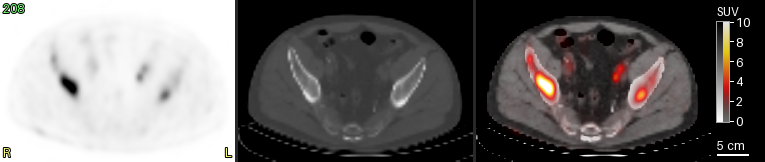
Axial 18F-FDG PET/CT slices; each shows PET in inverted grey, CT and fused PET/CT.
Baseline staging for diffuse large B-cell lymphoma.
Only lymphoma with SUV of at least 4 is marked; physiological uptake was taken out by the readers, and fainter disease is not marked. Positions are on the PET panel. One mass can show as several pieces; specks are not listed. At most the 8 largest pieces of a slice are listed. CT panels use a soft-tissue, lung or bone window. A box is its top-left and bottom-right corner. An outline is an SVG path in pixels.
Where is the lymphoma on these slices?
Slice 208, pelvis: tumour in bone, on the right, box (60, 72), (78, 97), SUVmax 12.6; in bone, on the left, box (160, 90), (170, 100), SUVmax 6.0.
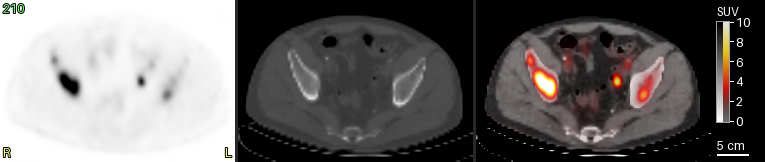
Slice 210, pelvis: tumour in bone, on the right, outline M60 70L57 81L60 87L70 97H77L80 94V80L77 77H71L65 70Z, SUVmax 14.4; in bone, on the left, box (163, 90), (172, 100), SUVmax 5.7.
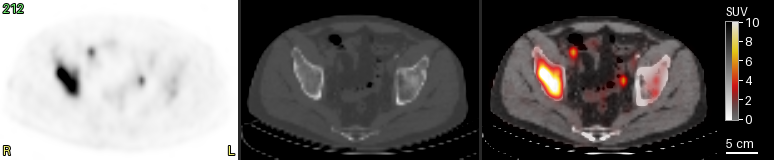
Slice 212, pelvis: tumour in bone, on the right, outline M59 61L55 68V77L60 81L65 92L76 98L80 95L78 71L69 70Z, SUVmax 15.1.
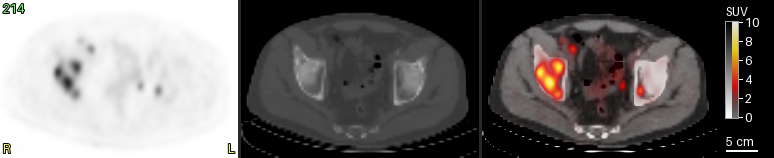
Slice 214, pelvis: tumour in bone, on the right, outline M58 65L55 68V77L68 93L73 95V98H77L78 91L73 87L75 84L73 79L62 65Z, SUVmax 8.4; in bone, on the right, box (70, 60), (80, 75), SUVmax 7.6.
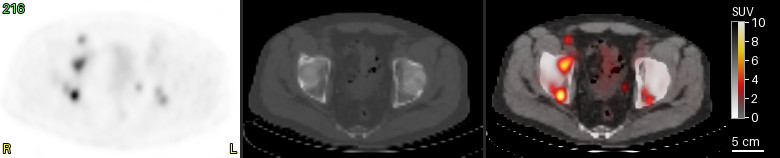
Slice 216, pelvis: tumour in bone, on the right, box (70, 90), (80, 100), SUVmax 9.4; in bone, on the right, box (73, 58), (85, 70), SUVmax 7.0.
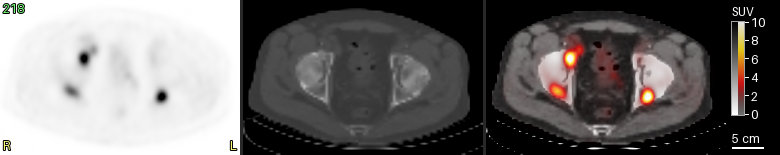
Slice 218, pelvis: tumour in bone, on the right, box (65, 85), (78, 95), SUVmax 6.7; in bone, on the right, box (78, 50), (90, 67), SUVmax 12.9; in bone, on the left, box (155, 90), (168, 103), SUVmax 12.8.
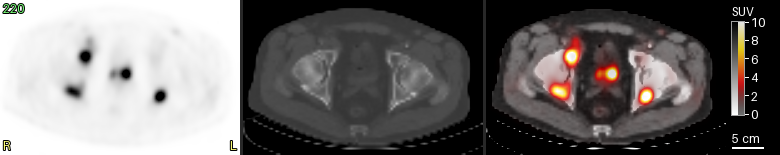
Slice 220, pelvis: tumour in bone, on the right, box (65, 85), (83, 98), SUVmax 10.4; in bone, on the right, box (77, 47), (93, 65), SUVmax 15.0; in bone, on the left, box (153, 90), (168, 103), SUVmax 15.7.
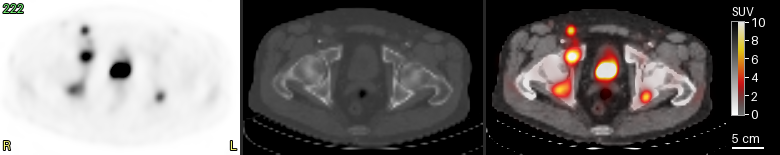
Slice 222, pelvis: tumour in bone, on the right, box (67, 82), (83, 95), SUVmax 6.8; in the groin or lower iliac region, on the right, box (80, 25), (90, 35), SUVmax 8.5; in bone, on the right, box (80, 50), (95, 65), SUVmax 13.0; in bone, on the left, box (155, 92), (165, 102), SUVmax 6.9.
On these slices: tumour at the level of the pelvis, in bone, on both sides, SUVmax 15.7.